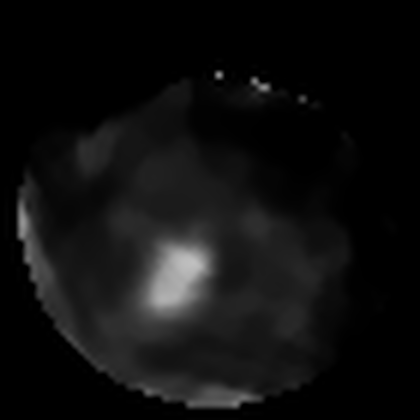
Cardiac SPECT, 99mTc-sestamibi at rest.
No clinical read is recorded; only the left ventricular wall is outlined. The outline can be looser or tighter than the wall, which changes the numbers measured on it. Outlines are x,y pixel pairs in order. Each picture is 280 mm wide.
The front of the chest is at the top and the patient's left on the right.
Transaxial slice 1 of 5, from the top down, 12 mm apart.
Wall outline [165,240,194,240,207,247,209,272,203,279,203,290,185,309,170,317,153,317,144,308,144,285,150,278,150,255].
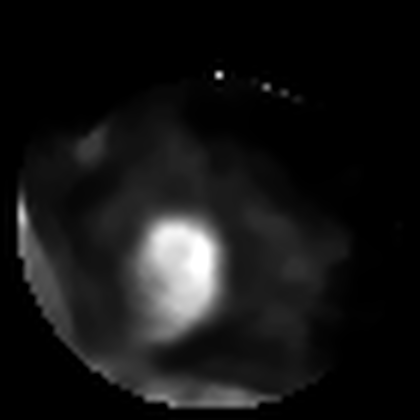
Slice 2.
Wall outline [171,210,182,210,215,224,227,249,227,266,221,273,221,296,209,315,198,319,182,335,154,335,132,255,151,218].
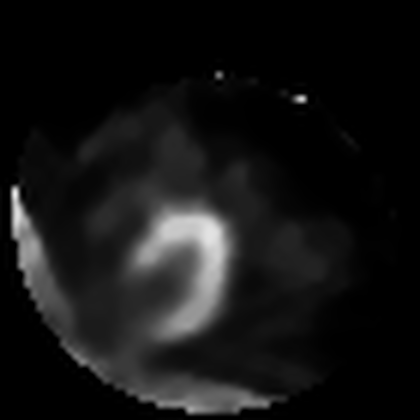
Slice 3.
Wall outline [165,204,200,204,225,217,233,231,233,260,227,267,227,284,209,320,176,341,162,339,156,327,186,296,186,285,192,278,191,254,177,251,152,269,136,269,132,265,132,249,144,236,152,216].
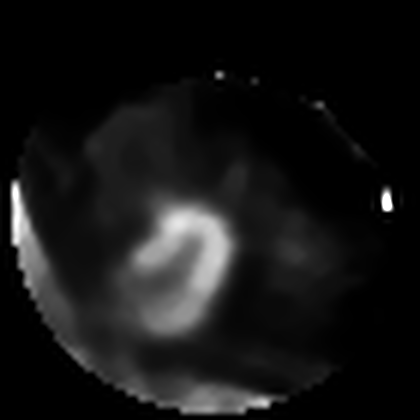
Slice 4.
Wall outline [165,204,206,204,225,217,233,231,233,254,215,296,201,317,176,335,159,335,146,328,144,304,161,298,178,281,179,272,165,269,158,275,141,275,132,266,132,255,150,236,156,213].
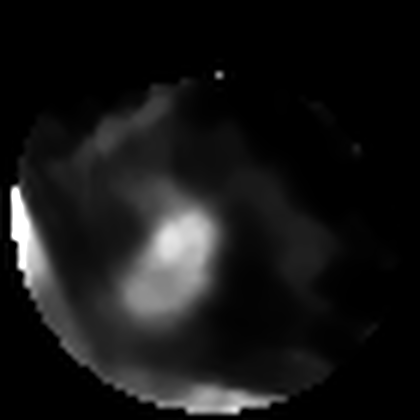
Slice 5.
Wall outline [171,198,203,206,221,225,221,248,215,255,209,284,185,309,170,317,135,317,120,302,120,285,132,272,162,207].
Volume of the experts' 3D outline of the wall: 206 mL.